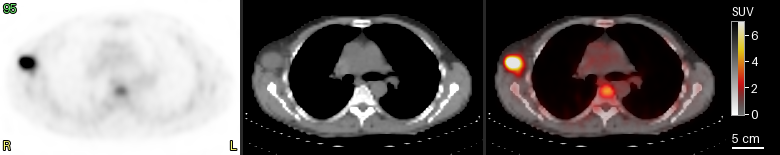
PET/CT with FDG, axial slices, top to bottom.
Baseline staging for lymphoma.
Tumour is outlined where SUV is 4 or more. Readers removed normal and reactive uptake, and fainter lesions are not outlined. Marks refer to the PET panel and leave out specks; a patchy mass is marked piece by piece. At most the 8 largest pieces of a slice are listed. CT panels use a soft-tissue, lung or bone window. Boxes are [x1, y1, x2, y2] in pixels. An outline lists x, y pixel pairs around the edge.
Slice 95, chest: tumour in the axilla, on the right, box [20, 55, 35, 70], SUVmax 11.8.
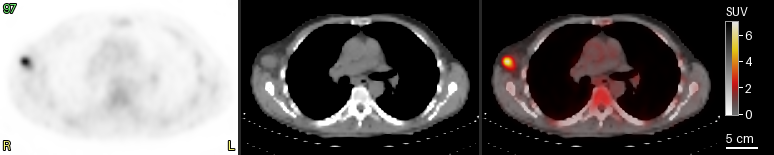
Slice 97, chest: tumour in the axilla, on the right, box [23, 57, 30, 65], SUVmax 6.7.
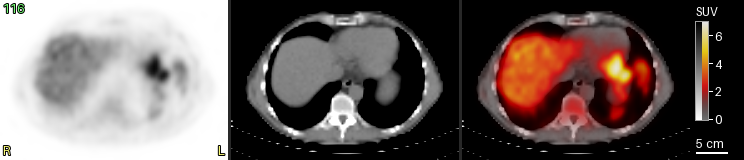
Slice 116, diaphragm: tumour on the left, outline [153, 55, 145, 63, 145, 74, 159, 83, 164, 83, 168, 79, 168, 71, 160, 66, 158, 56], SUVmax 6.8.
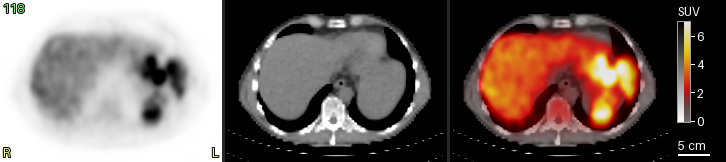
Slice 118, diaphragm: tumour in the liver, outline [36, 71, 32, 89, 40, 97, 47, 97, 47, 90, 38, 83, 43, 75], SUVmax 4.8; in the spleen, outline [151, 53, 135, 65, 135, 70, 145, 82, 155, 89, 155, 93, 145, 102, 145, 108, 142, 110, 142, 119, 152, 124, 162, 117, 160, 103, 155, 101, 160, 96, 157, 91, 166, 82, 168, 82, 177, 97, 182, 97, 185, 91, 182, 84, 185, 81, 185, 71, 177, 60, 167, 60, 163, 67, 161, 67, 157, 63, 157, 58], SUVmax 9.8.
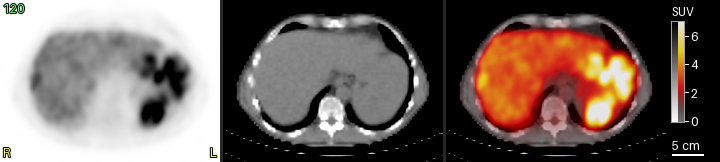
Slice 120, abdomen: tumour in the liver, box [32, 72, 43, 90], SUVmax 5.1; in the liver, box [52, 100, 58, 107], SUVmax 4.1; in the spleen, outline [143, 52, 140, 61, 132, 64, 140, 77, 143, 80, 151, 80, 155, 87, 167, 86, 166, 90, 160, 90, 154, 97, 148, 97, 140, 108, 140, 122, 145, 127, 155, 127, 165, 119, 165, 111, 171, 100, 182, 100, 188, 88, 185, 81, 188, 79, 188, 69, 180, 63, 177, 57, 166, 57, 162, 66, 159, 67, 154, 52], SUVmax 9.3.
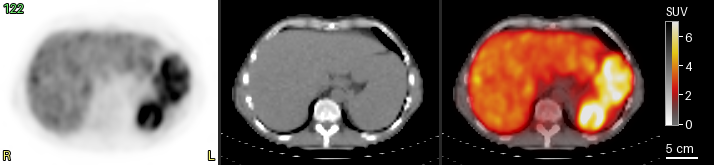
Slice 122, abdomen: tumour in the liver, box [30, 67, 40, 85], SUVmax 5.0; in the liver, box [53, 117, 58, 123], SUVmax 4.3; in the spleen, outline [174, 55, 163, 58, 160, 69, 153, 75, 153, 85, 158, 92, 158, 96, 154, 100, 140, 103, 138, 116, 135, 118, 139, 128, 155, 130, 159, 128, 168, 106, 179, 103, 188, 92, 188, 68, 179, 65, 178, 58], SUVmax 10.4; on the left, box [143, 60, 153, 72], SUVmax 4.6.
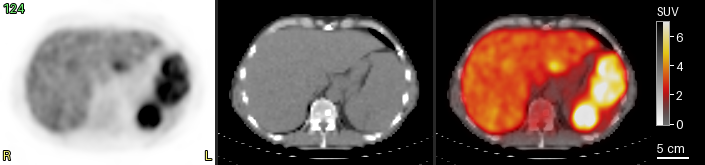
Slice 124, abdomen: tumour in the liver, box [52, 122, 58, 130], SUVmax 4.3; in the liver, box [55, 108, 62, 120], SUVmax 4.3; on the left, box [112, 60, 127, 72], SUVmax 5.7; in the spleen, outline [171, 55, 162, 61, 160, 76, 155, 78, 155, 96, 144, 102, 137, 111, 137, 124, 143, 130, 154, 130, 163, 121, 163, 109, 177, 105, 190, 89, 188, 71, 183, 66, 183, 59, 179, 55], SUVmax 11.3.
On these slices: tumour from the chest to the abdomen, mostly in the spleen, on both sides, SUVmax 11.8.
Tissue diagnosis: DLBCL (diffuse large B-cell lymphoma).